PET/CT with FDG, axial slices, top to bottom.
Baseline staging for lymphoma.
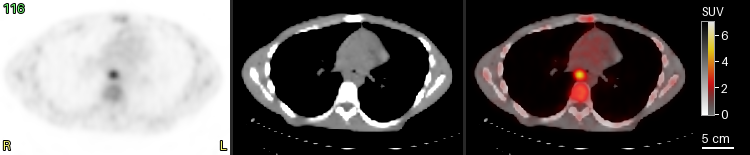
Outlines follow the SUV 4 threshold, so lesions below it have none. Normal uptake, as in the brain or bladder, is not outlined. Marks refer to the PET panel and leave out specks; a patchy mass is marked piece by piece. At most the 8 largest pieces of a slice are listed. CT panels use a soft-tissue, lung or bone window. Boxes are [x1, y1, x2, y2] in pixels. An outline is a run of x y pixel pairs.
Slice 116, diaphragm: tumour near the midline, box [110, 72, 118, 78], SUVmax 5.4.
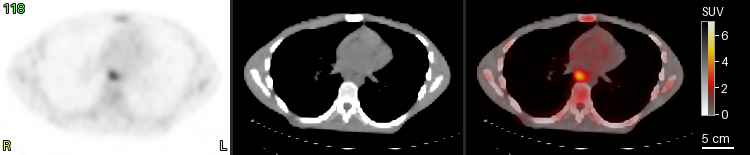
Slice 118, diaphragm: tumour near the midline, box [110, 72, 117, 78], SUVmax 4.8.
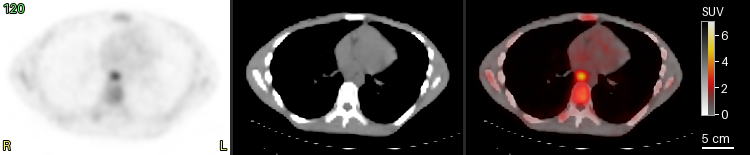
Slice 120, diaphragm: tumour near the midline, box [113, 75, 118, 80], SUVmax 4.9.
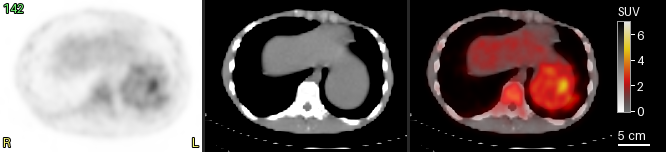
Slice 142, abdomen: tumour in the spleen, box [150, 80, 157, 92], SUVmax 4.8.
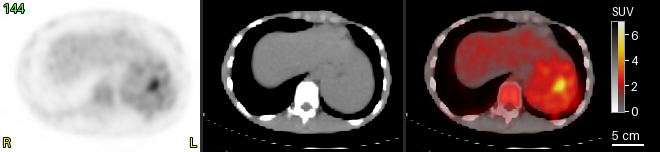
Slice 144, abdomen: tumour in the spleen, box [147, 80, 160, 92], SUVmax 5.9.
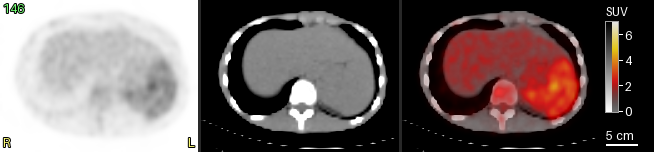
Slice 146, abdomen: tumour in the spleen, box [150, 85, 155, 90], SUVmax 4.2.
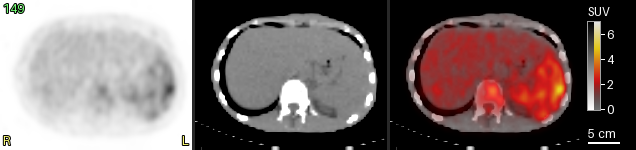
Slice 149, abdomen: tumour in the spleen, box [165, 85, 172, 95], SUVmax 5.3.
These slices show tumour from the diaphragm to the abdomen, mostly in the spleen; the highest SUV on them is 5.9.
Histology: Hodgkin lymphoma.